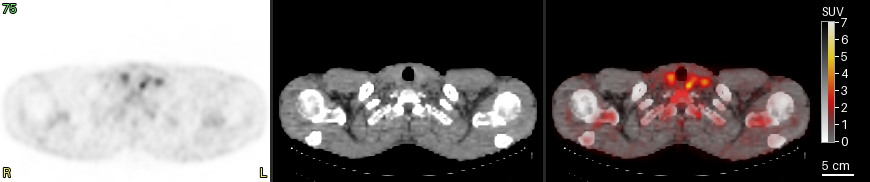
Axial 18F-FDG PET/CT slices; each shows PET in inverted grey, CT and fused PET/CT.
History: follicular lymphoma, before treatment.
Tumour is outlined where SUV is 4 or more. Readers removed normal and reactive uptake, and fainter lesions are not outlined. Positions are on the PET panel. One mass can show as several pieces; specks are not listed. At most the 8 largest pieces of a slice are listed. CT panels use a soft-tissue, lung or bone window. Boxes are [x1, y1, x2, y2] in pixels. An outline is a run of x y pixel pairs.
Slice 75, lower neck and thoracic inlet: tumour on the left, box [140, 82, 145, 87], SUVmax 5.1.
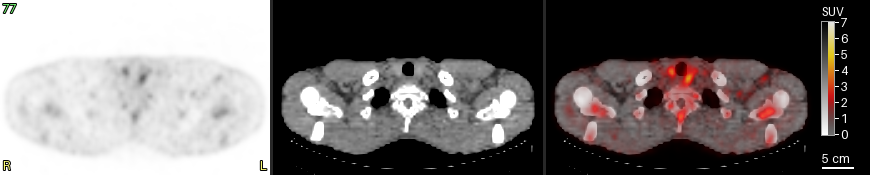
Slice 77, lower neck and thoracic inlet: tumour on the left, box [140, 75, 145, 80], SUVmax 4.3.
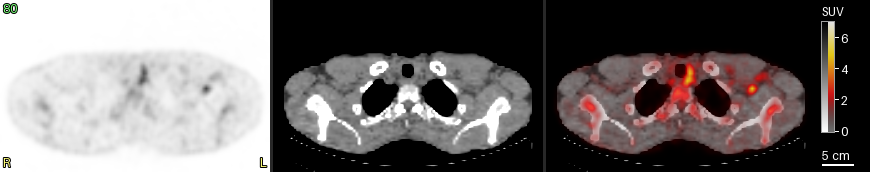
Slice 80, lower neck and thoracic inlet:
- On the left, box [140, 70, 145, 82], SUVmax 4.8
- In the axilla, on the left, box [205, 87, 208, 92], SUVmax 5.1
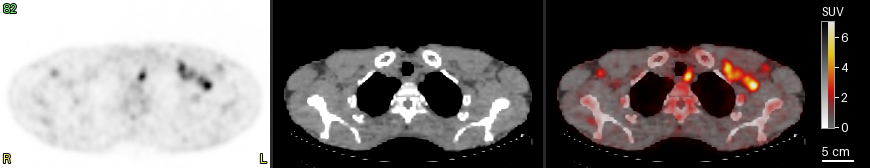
Slice 82, chest:
- On the left, box [140, 73, 145, 80], SUVmax 6.9
- On the left, box [178, 63, 187, 78], SUVmax 6.0
- In the axilla, on the left, box [200, 78, 213, 90], SUVmax 7.8
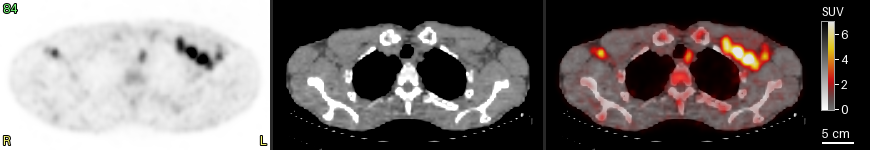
Slice 84, chest:
- In the axilla, on the right, box [52, 50, 58, 57], SUVmax 5.3
- On the left, outline 179 37 177 49 181 53 209 70 213 66 213 61 206 52 199 52 196 47 187 45, SUVmax 11.1
- In the axilla, on the left, box [217, 53, 223, 60], SUVmax 5.2
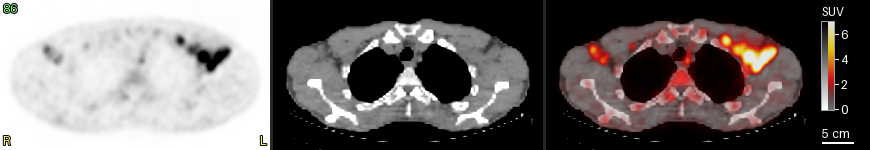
Slice 86, chest:
- In the axilla, on the right, box [45, 47, 50, 52], SUVmax 4.4
- On the left, box [177, 35, 185, 45], SUVmax 7.0
- In the axilla, on the left, outline 191 45 187 51 209 73 230 54 229 47 221 47 210 52 202 50 199 45, SUVmax 12.5
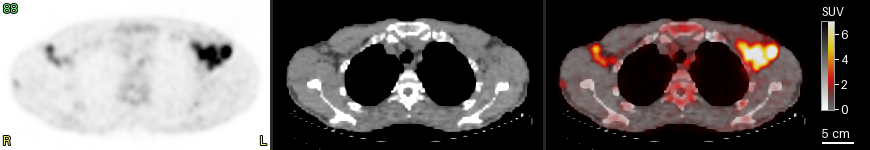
Slice 88, chest:
- In the axilla, on the right, box [47, 47, 53, 53], SUVmax 5.1
- In the axilla, on the left, outline 194 42 192 45 197 54 197 59 203 60 207 64 208 71 227 60 233 50 229 45 204 47 199 42, SUVmax 11.9
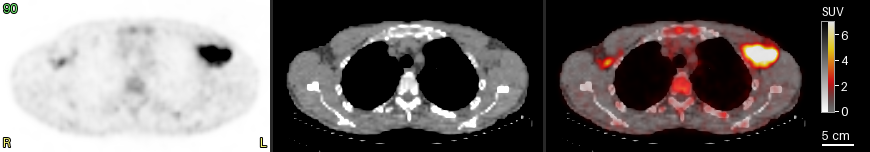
Slice 90, chest:
- In the axilla, on the right, box [60, 60, 65, 65], SUVmax 4.7
- In the axilla, on the left, outline 200 45 197 54 208 65 220 67 233 56 233 51 227 47, SUVmax 12.1
On these slices: tumour from the thoracic inlet to the chest, mostly in the axilla, on both sides, SUVmax 12.5.